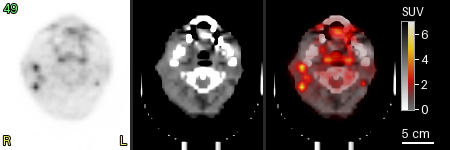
FDG PET/CT cross-sections from the top down: PET, CT and both together.
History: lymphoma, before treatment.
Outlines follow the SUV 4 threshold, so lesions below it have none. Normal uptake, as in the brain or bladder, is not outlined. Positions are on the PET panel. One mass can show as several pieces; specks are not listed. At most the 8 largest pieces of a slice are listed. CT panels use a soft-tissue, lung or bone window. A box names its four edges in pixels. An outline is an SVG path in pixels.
Slice 49, neck: tumour on the right, box left=34, top=65, right=38, bottom=72, SUVmax 5.9.
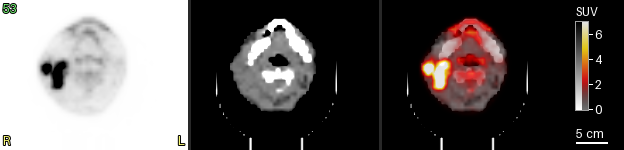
Slice 53, neck: tumour on the right, outline M46 60L40 71L51 77L52 89H60L65 84L68 62L56 61L52 67Z, SUVmax 15.9.
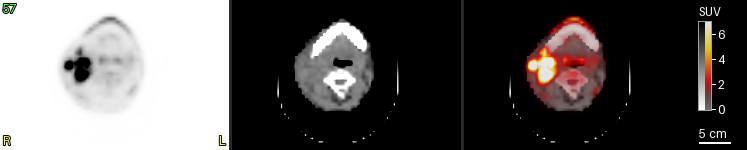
Slice 57, neck: tumour on the right, outline M80 48L75 54L79 57L74 62L70 58L65 62V71L71 72L73 69L75 81L85 82L92 75L89 67L92 62L82 56Z, SUVmax 15.8.
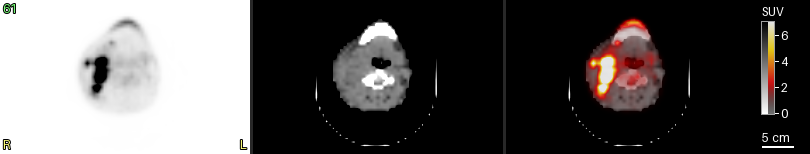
Slice 61, neck: tumour on the right, outline M100 54L93 62H85L84 63L95 67L91 74L95 83L91 87L94 97V98L111 74L107 67L111 60Z, SUVmax 16.7.
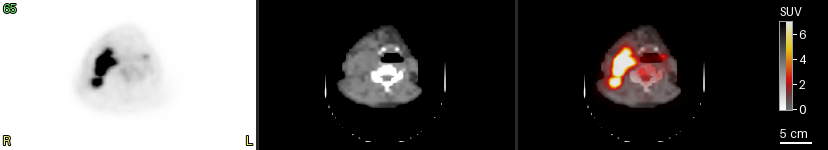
Slice 65, neck: tumour on the right, outline M106 48L96 58V74L99 76L92 84L98 89L103 76L119 64L113 56V49Z, SUVmax 16.4.
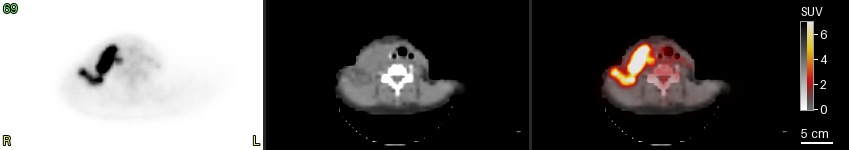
Slice 69, lower neck and thoracic inlet: tumour on the right, outline M111 44L99 56L96 71L99 74L94 78L83 68L79 73L89 81V85H98L115 61L117 65L123 59L116 56L120 49Z, SUVmax 14.2.
On these slices: tumour from the neck to the thoracic inlet, on the right, SUVmax 16.7.
Tissue diagnosis: Hodgkin lymphoma.